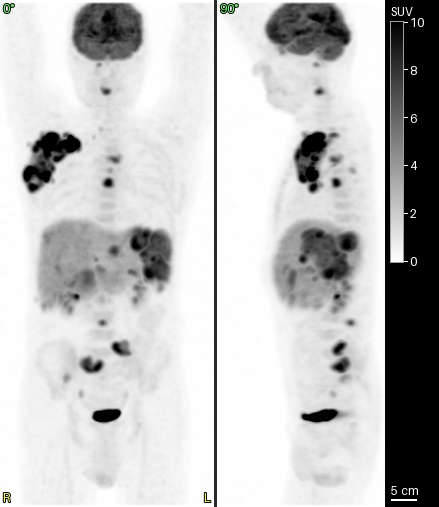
Whole-body FDG PET MIP from 2 directions, grey scale SUV 0 to 10.
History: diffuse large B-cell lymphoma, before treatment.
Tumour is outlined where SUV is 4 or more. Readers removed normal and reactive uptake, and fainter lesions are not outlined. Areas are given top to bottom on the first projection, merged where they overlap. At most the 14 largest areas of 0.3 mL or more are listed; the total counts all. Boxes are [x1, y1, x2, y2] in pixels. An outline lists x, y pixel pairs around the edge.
1. Box [98, 63, 102, 67]: in bone, at the level of the face and skull base, on the right, 0.3 mL, SUVmax 5.5.
2. Outline [48, 131, 47, 133, 42, 133, 40, 138, 32, 145, 32, 153, 34, 154, 32, 155, 32, 162, 26, 165, 22, 171, 22, 179, 30, 193, 36, 193, 41, 187, 44, 187, 45, 183, 51, 181, 54, 183, 52, 174, 56, 171, 56, 165, 55, 164, 60, 163, 67, 155, 78, 153, 82, 149, 80, 139, 72, 133, 64, 133, 61, 137, 60, 133, 56, 131]: from the thoracic inlet to the chest, on the right, 223 mL, SUVmax 23.1.
3. Box [108, 155, 120, 163]: in bone, at the level of the chest, on the left, 3.8 mL, SUVmax 8.0.
4. Box [102, 177, 114, 189]: in bone, at the level of the chest, near the midline, 5.6 mL, SUVmax 11.4.
5. Outline [134, 227, 126, 233, 122, 243, 127, 241, 130, 244, 130, 249, 138, 254, 142, 262, 144, 283, 157, 281, 160, 284, 158, 291, 162, 291, 162, 284, 166, 283, 170, 277, 170, 265, 168, 264, 170, 263, 170, 256, 172, 255, 172, 243, 164, 231, 151, 231, 150, 229, 143, 229, 142, 227]: in the spleen, 388 mL, SUVmax 11.3.
6. Outline [50, 231, 49, 233, 44, 233, 44, 245, 46, 247, 52, 243, 52, 238, 56, 237, 57, 233, 60, 234, 60, 239, 66, 237, 62, 231]: in the liver, 11 mL, SUVmax 5.1.
7. Outline [58, 241, 58, 245, 62, 246, 62, 248, 55, 253, 56, 253, 63, 253, 66, 255, 70, 245, 66, 241, 61, 243]: in the liver, 4.3 mL, SUVmax 4.5.
8. Box [108, 245, 122, 259]: at the level of the abdomen, on the left, 11 mL, SUVmax 8.1.
9. Outline [54, 263, 52, 266, 56, 272, 54, 275, 58, 278, 56, 289, 69, 287, 78, 293, 90, 293, 96, 287, 97, 275, 100, 279, 106, 279, 106, 269, 102, 265, 96, 265, 95, 269, 82, 267, 79, 271, 76, 267, 73, 269, 68, 263, 68, 268, 65, 271, 60, 263]: at the level of the abdomen, on the right, 63 mL, SUVmax 7.0.
10. Box [98, 319, 106, 325]: in bone, at the level of the abdomen, near the midline, 1.6 mL, SUVmax 7.3.
11. Outline [114, 341, 112, 343, 112, 351, 116, 355, 126, 357, 127, 355, 132, 355, 128, 348, 128, 341, 120, 341, 118, 343]: from the abdomen to the pelvis, on the left, 14 mL, SUVmax 11.3.
12. Outline [84, 357, 80, 361, 80, 367, 86, 373, 98, 373, 102, 371, 104, 363, 100, 359, 95, 363, 92, 357]: in bone, at the level of the pelvis, on the right, 23 mL, SUVmax 11.4.
13. Box [64, 375, 68, 381]: in bone, at the level of the pelvis, on the right, 0.5 mL, SUVmax 4.7.
Total metabolic tumour volume (TMTV) 749 mL; SUVmax 23.1. Disease on both sides of the diaphragm.